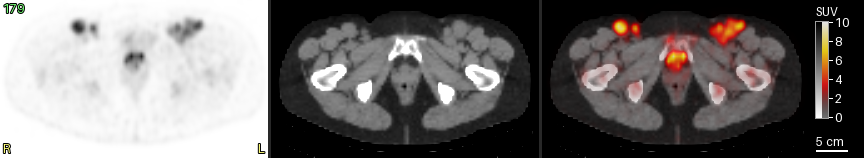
FDG PET/CT cross-sections from the top down: PET, CT and both together.
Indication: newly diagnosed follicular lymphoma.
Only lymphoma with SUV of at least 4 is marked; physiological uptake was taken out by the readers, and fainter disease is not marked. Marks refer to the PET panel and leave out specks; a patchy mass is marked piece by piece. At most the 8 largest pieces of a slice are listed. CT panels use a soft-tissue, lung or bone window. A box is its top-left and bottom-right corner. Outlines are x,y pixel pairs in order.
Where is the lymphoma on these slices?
Slice 179, pelvis: tumour in the groin or lower iliac region, on the right, box (73, 20), (85, 35), SUVmax 8.7; in the groin or lower iliac region, on the right, box (90, 25), (95, 33), SUVmax 6.6; in the groin or lower iliac region, on the left, outline [188,20,183,28,176,25,170,32,180,34,181,43,203,27,200,20,196,23,192,23], SUVmax 7.2.
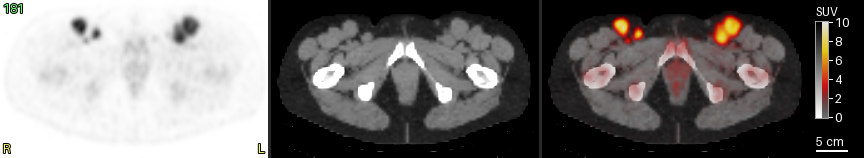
Slice 181, pelvis: tumour in the groin or lower iliac region, on the right, box (73, 18), (88, 35), SUVmax 9.1; in the groin or lower iliac region, on the right, box (93, 30), (100, 38), SUVmax 8.1; in the groin or lower iliac region, on the left, outline [183,18,179,25,175,26,173,33,173,40,178,45,184,43,190,35,195,35,198,29,197,20], SUVmax 8.0.
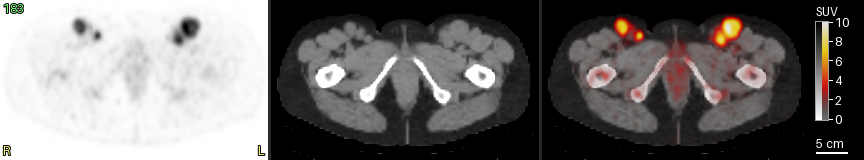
Slice 183, pelvis: tumour in the groin or lower iliac region, on the right, box (73, 20), (88, 35), SUVmax 7.5; in the groin or lower iliac region, on the right, box (93, 32), (100, 40), SUVmax 7.8; in the groin or lower iliac region, on the left, outline [187,17,180,23,180,29,176,30,173,35,173,42,176,45,182,45,184,40,194,38,198,32,200,23,192,17], SUVmax 10.3.
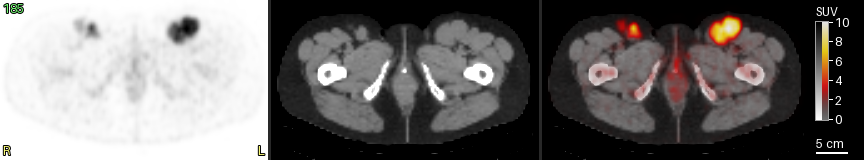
Slice 185, pelvis: tumour in the groin or lower iliac region, on the right, box (88, 25), (98, 35), SUVmax 7.3; in the groin or lower iliac region, on the left, outline [184,17,168,28,168,35,174,43,184,43,186,38,192,38,198,32,198,21,194,17], SUVmax 10.4.
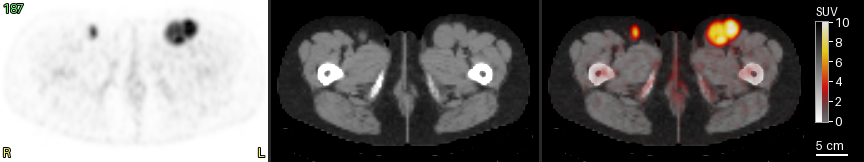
Slice 187, thighs: tumour in the groin or lower iliac region, on the right, box (90, 27), (98, 37), SUVmax 7.6; in the groin or lower iliac region, on the left, outline [183,20,182,22,171,22,168,25,165,36,168,42,182,45,198,32,198,26,192,20], SUVmax 10.2.
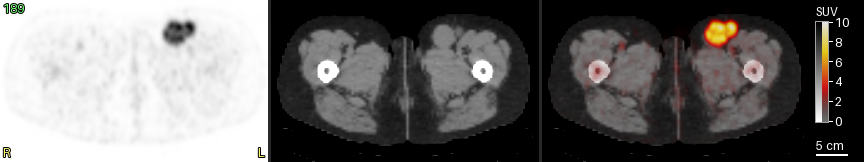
Slice 189, thighs: tumour in the groin or lower iliac region, on the left, outline [188,20,187,22,169,22,163,30,165,41,171,45,180,45,185,42,187,37,195,32,195,25], SUVmax 10.1.
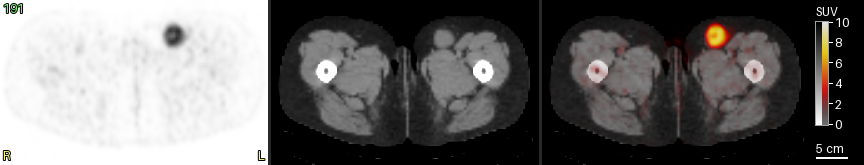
Slice 191, thighs: tumour in the groin or lower iliac region, on the left, outline [168,25,165,31,165,42,169,48,174,48,185,40,185,33,182,27], SUVmax 8.2.
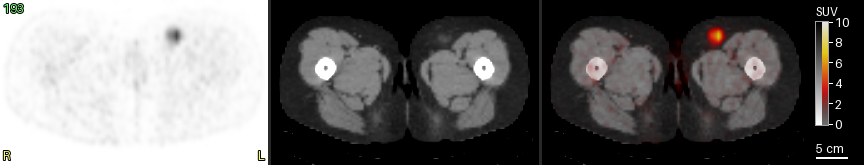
Slice 193, thighs: tumour in the groin or lower iliac region, on the left, box (168, 30), (180, 42), SUVmax 7.3.
These slices show tumour from the pelvis to the thighs, in the groin or lower iliac region, on both sides; the highest SUV on them is 10.4.